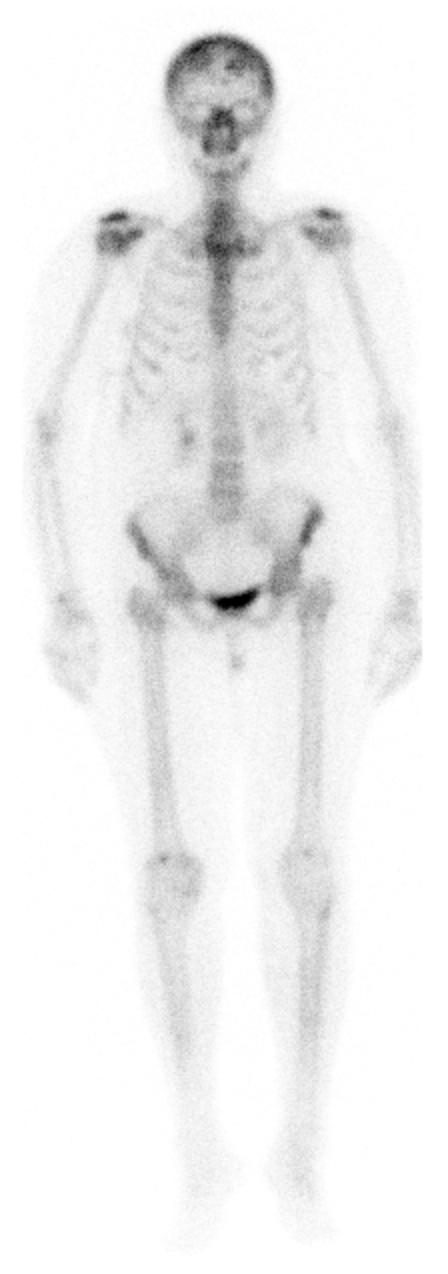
Anterior projection.
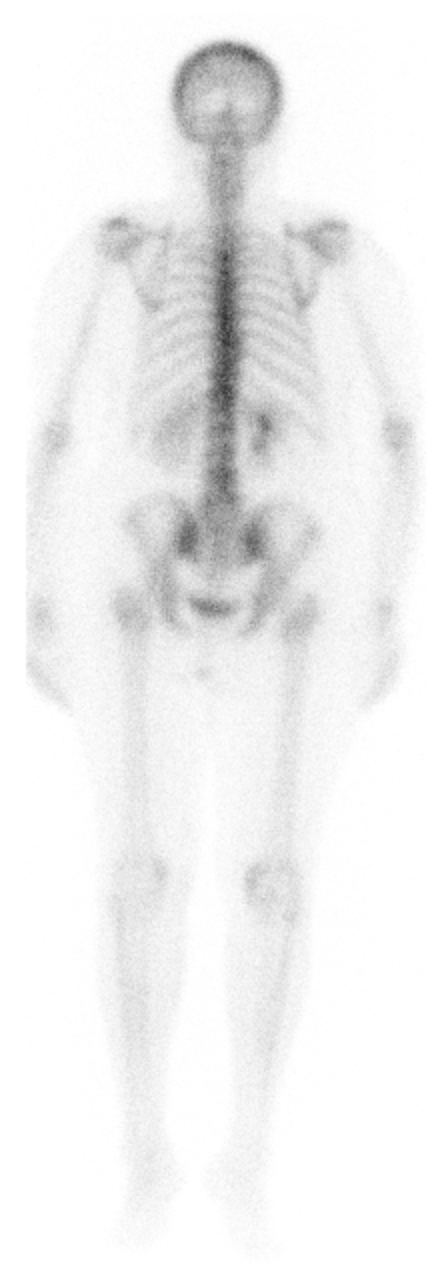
Posterior projection.
Whole-body Tc-99m MDP bone scan.
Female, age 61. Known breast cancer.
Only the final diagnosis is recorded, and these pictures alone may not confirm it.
Reported diagnosis: no bone metastases.